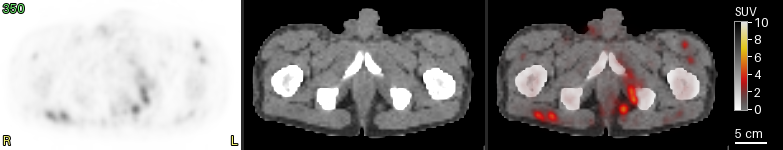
FDG PET/CT cross-sections from the top down: PET, CT and both together.
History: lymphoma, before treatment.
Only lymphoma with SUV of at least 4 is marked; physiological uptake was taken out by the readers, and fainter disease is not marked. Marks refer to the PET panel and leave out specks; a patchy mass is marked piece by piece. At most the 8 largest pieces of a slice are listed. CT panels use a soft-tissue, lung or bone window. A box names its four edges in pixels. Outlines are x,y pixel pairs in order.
Slice 350, pelvis: tumour on the right, box left=61, top=114, right=66, bottom=119, SUVmax 4.5; on the left, box left=142, top=89, right=147, bottom=101, SUVmax 5.5.
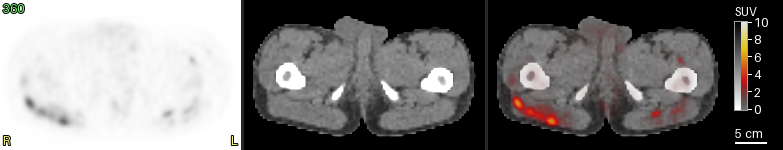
Slice 360, thighs: tumour on the right, box left=25, top=99, right=33, bottom=107, SUVmax 6.3; on the right, box left=41, top=110, right=45, bottom=114, SUVmax 4.2; on the right, box left=59, top=117, right=68, bottom=125, SUVmax 6.0.
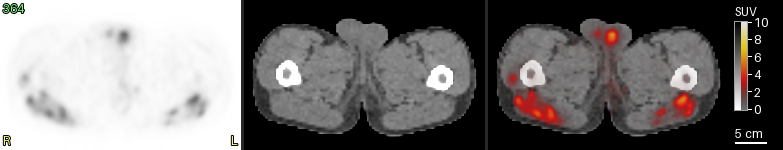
Slice 364, thighs: tumour on the right, box left=28, top=99, right=33, bottom=104, SUVmax 4.7; on the right, box left=46, top=109, right=53, bottom=117, SUVmax 5.1; on the right, box left=61, top=110, right=66, bottom=119, SUVmax 4.7; near the midline, box left=119, top=31, right=127, bottom=41, SUVmax 5.9; on the left, box left=188, top=97, right=198, bottom=104, SUVmax 5.8.
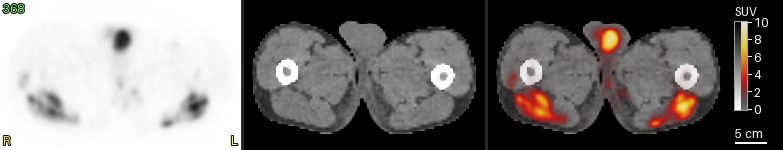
Slice 368, thighs: tumour on the right, outline [46,94,50,103,46,107,33,97,28,97,28,101,35,102,38,109,49,117,63,117,61,100,55,94], SUVmax 7.0; near the midline, box left=114, top=31, right=132, bottom=51, SUVmax 9.0; on the left, box left=162, top=120, right=172, bottom=127, SUVmax 5.8; on the left, box left=185, top=94, right=208, bottom=117, SUVmax 8.9.
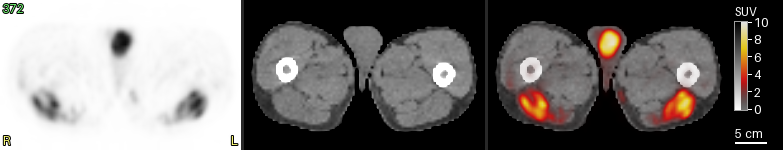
Slice 372, thighs: tumour on the right, outline [49,94,46,106,38,97,33,97,33,104,49,120,55,120,58,117,58,102,53,94], SUVmax 7.9; near the midline, outline [117,31,112,38,112,53,115,56,124,56,132,45,132,36,127,31], SUVmax 9.5; on the left, outline [190,92,183,102,180,102,178,114,186,109,188,114,200,117,205,109,205,97,198,92], SUVmax 8.5.
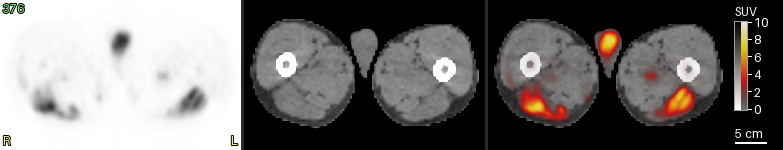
Slice 376, thighs: tumour on the right, outline [38,99,36,109,39,112,48,114,52,112,63,116,64,116,56,108,56,102,53,99], SUVmax 8.1; on the right, box left=71, top=107, right=76, bottom=114, SUVmax 4.5; near the midline, box left=112, top=33, right=129, bottom=53, SUVmax 8.2; on the left, outline [193,89,180,102,181,113,189,109,194,112,203,103,203,94,198,92,198,89], SUVmax 7.6.
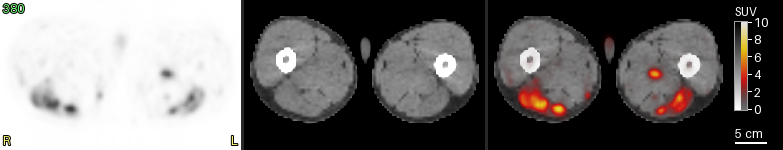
Slice 380, thighs: tumour on the right, box left=33, top=94, right=58, bottom=109, SUVmax 7.0; on the right, box left=64, top=104, right=76, bottom=114, SUVmax 7.8; on the left, box left=162, top=71, right=172, bottom=76, SUVmax 6.5; on the left, box left=185, top=94, right=195, bottom=107, SUVmax 6.6.
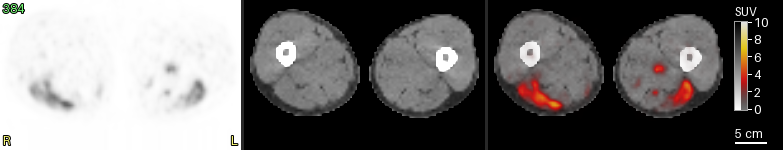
Slice 384, thighs: tumour on the right, outline [49,90,49,102,57,102,62,107,74,107,68,102,63,102], SUVmax 6.2; on the left, box left=195, top=81, right=203, bottom=99, SUVmax 5.7.
These slices show tumour from the pelvis to the thighs, on both sides; the highest SUV on them is 9.5.
Tissue diagnosis: diffuse large B-cell lymphoma.